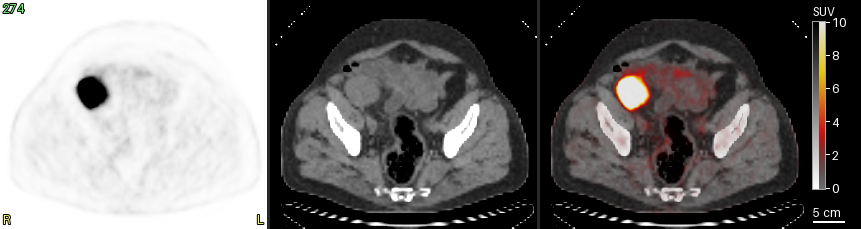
PET/CT with FDG, axial slices, top to bottom.
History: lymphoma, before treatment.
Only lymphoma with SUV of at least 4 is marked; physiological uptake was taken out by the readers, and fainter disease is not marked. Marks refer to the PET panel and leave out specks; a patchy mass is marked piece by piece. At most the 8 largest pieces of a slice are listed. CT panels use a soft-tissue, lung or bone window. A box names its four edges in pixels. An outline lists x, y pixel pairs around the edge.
Slice 274, pelvis: tumour on the right, outline [85, 76, 76, 85, 76, 96, 87, 109, 101, 107, 109, 99, 107, 85, 101, 76], SUVmax 25.9.
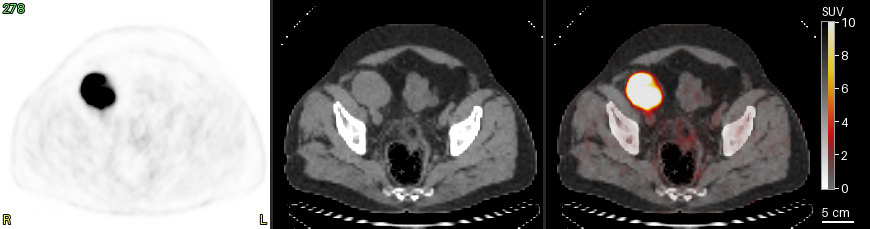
Slice 278, pelvis: tumour on the right, outline [93, 71, 82, 79, 79, 94, 90, 107, 104, 112, 115, 103, 117, 95, 110, 80, 104, 74], SUVmax 25.2.
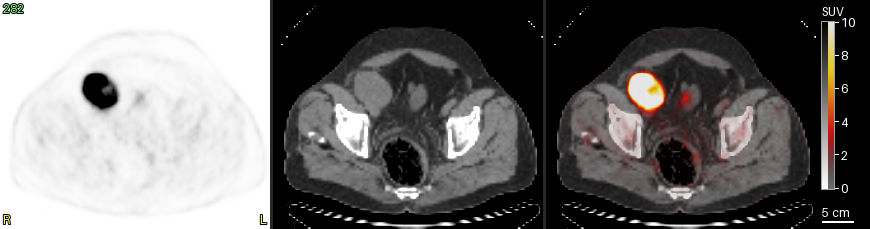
Slice 282, pelvis: tumour on the right, outline [87, 74, 82, 82, 84, 99, 100, 112, 106, 112, 114, 107, 120, 96, 112, 79, 107, 74], SUVmax 23.2.
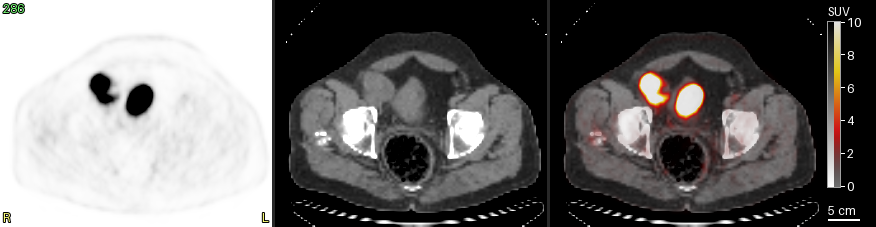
Slice 286, pelvis: tumour on the right, outline [100, 71, 89, 80, 89, 89, 100, 105, 109, 107, 119, 99, 119, 95, 109, 92, 112, 89, 112, 80], SUVmax 25.0.
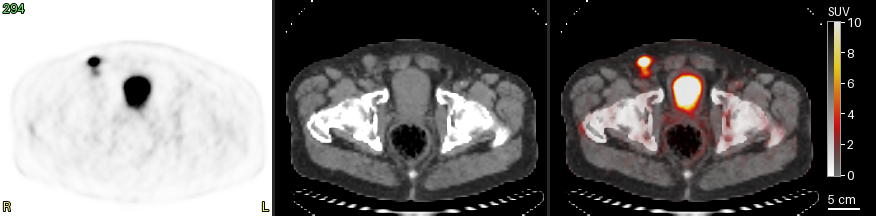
Slice 294, pelvis: tumour on the right, outline [92, 56, 85, 65, 92, 68, 94, 76, 99, 76, 97, 67, 102, 59, 99, 56], SUVmax 19.2.
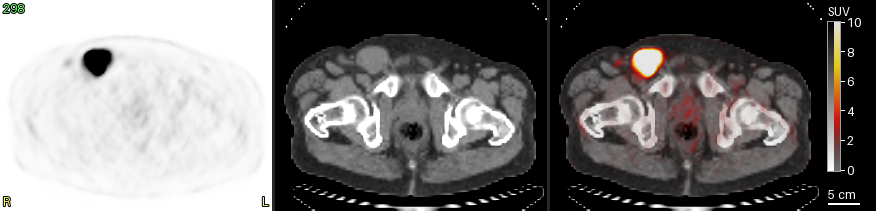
Slice 298, pelvis: tumour in the groin or lower iliac region, on the right, outline [92, 48, 81, 57, 81, 65, 98, 80, 112, 65, 114, 56, 108, 48], SUVmax 23.2.
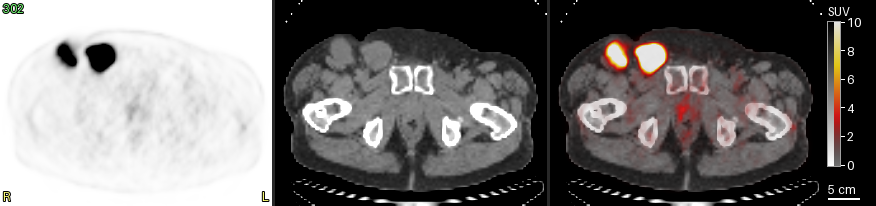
Slice 302, pelvis: tumour in the groin or lower iliac region, on the right, outline [65, 41, 56, 46, 56, 58, 67, 69, 75, 69, 79, 59, 76, 57, 74, 47], SUVmax 18.1; in the groin or lower iliac region, on the right, outline [95, 43, 86, 47, 84, 56, 89, 60, 89, 66, 95, 74, 103, 74, 117, 60, 117, 51, 111, 43], SUVmax 23.7.
These slices show tumour at the level of the pelvis, partly in the groin or lower iliac region, on the right; the highest SUV on them is 25.9.
Histology: DLBCL (diffuse large B-cell lymphoma).